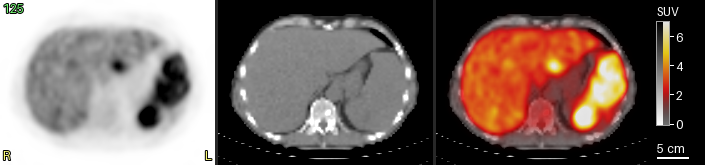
Axial 18F-FDG PET/CT slices; each shows PET in inverted grey, CT and fused PET/CT.
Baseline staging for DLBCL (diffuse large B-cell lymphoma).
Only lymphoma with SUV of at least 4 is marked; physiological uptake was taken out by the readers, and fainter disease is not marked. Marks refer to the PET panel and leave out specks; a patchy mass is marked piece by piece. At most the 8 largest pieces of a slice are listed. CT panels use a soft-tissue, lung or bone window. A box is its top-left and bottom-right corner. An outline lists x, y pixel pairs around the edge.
Slice 125, abdomen: tumour in the liver, outline [56, 106, 52, 116, 52, 126, 57, 131, 58, 119, 62, 110], SUVmax 4.5; on the left, box (110, 57), (128, 73), SUVmax 7.3; in the spleen, outline [171, 55, 162, 61, 160, 72, 162, 74, 155, 81, 155, 88, 150, 98, 137, 114, 140, 127, 146, 130, 154, 128, 160, 122, 161, 108, 174, 108, 190, 89, 183, 59, 179, 55], SUVmax 10.4.
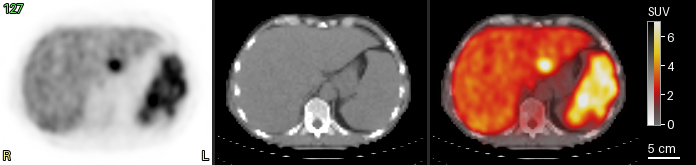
Slice 127, abdomen: tumour in the liver, box (43, 120), (55, 130), SUVmax 4.2; on the left, box (107, 57), (125, 73), SUVmax 8.1; in the spleen, outline [174, 55, 162, 58, 162, 69, 152, 81, 145, 95, 145, 106, 140, 110, 140, 120, 143, 123, 150, 122, 159, 110, 163, 110, 172, 117, 175, 114, 175, 106, 187, 92, 187, 83, 182, 76, 182, 63], SUVmax 8.5.
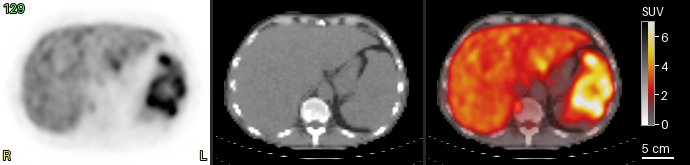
Slice 129, abdomen: tumour on the left, box (108, 57), (120, 70), SUVmax 5.6; in the spleen, outline [161, 55, 157, 61, 165, 69, 165, 71, 150, 83, 145, 107, 174, 118, 178, 114, 178, 101, 185, 97, 185, 81, 180, 66, 169, 55], SUVmax 8.3.
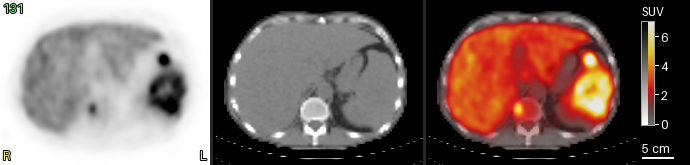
Slice 131, abdomen: tumour in the spleen, outline [161, 52, 157, 56, 157, 61, 161, 68, 165, 69, 165, 71, 150, 83, 150, 88, 147, 91, 147, 104, 170, 118, 180, 114, 185, 83, 179, 72, 168, 69, 170, 58], SUVmax 10.3.
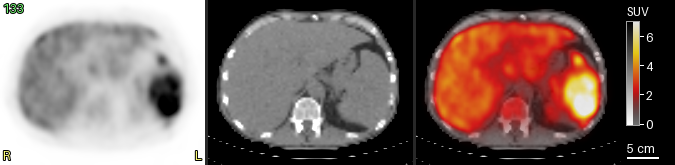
Slice 133, abdomen: tumour on the right, box (37, 35), (45, 45), SUVmax 4.6; in the spleen, outline [166, 72, 152, 79, 147, 89, 147, 99, 161, 118, 169, 120, 180, 112, 180, 78], SUVmax 8.7; on the left, box (160, 57), (165, 65), SUVmax 5.1.
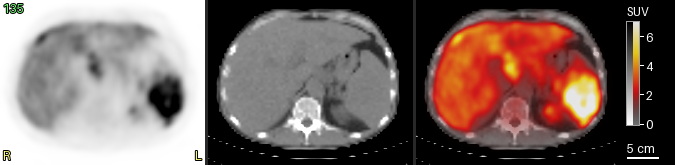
Slice 135, abdomen: tumour in the liver, box (37, 32), (50, 45), SUVmax 5.6; on the right, box (73, 35), (82, 50), SUVmax 4.3; near the midline, box (90, 53), (100, 77), SUVmax 5.7; in the spleen, outline [166, 75, 161, 80, 158, 78, 150, 86, 147, 91, 147, 104, 155, 109, 155, 112, 169, 125, 183, 109, 183, 89, 176, 77], SUVmax 8.6.
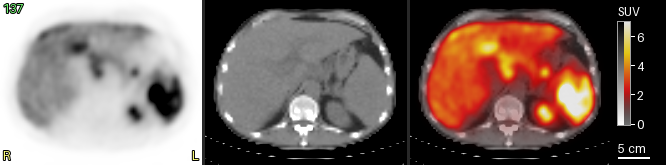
Slice 137, abdomen: tumour in the liver, outline [56, 27, 40, 35, 40, 42, 51, 33, 64, 33, 67, 30, 66, 27], SUVmax 5.1; in the liver, box (40, 47), (47, 53), SUVmax 4.1; on the right, box (65, 37), (90, 55), SUVmax 6.2; near the midline, box (90, 52), (102, 78), SUVmax 5.4; in the spleen, outline [155, 75, 147, 88, 147, 102, 163, 120, 169, 122, 182, 107, 182, 88, 176, 76, 168, 86, 159, 75], SUVmax 10.6.
These slices show tumour at the level of the abdomen, mostly in the spleen, on both sides; the highest SUV on them is 10.6.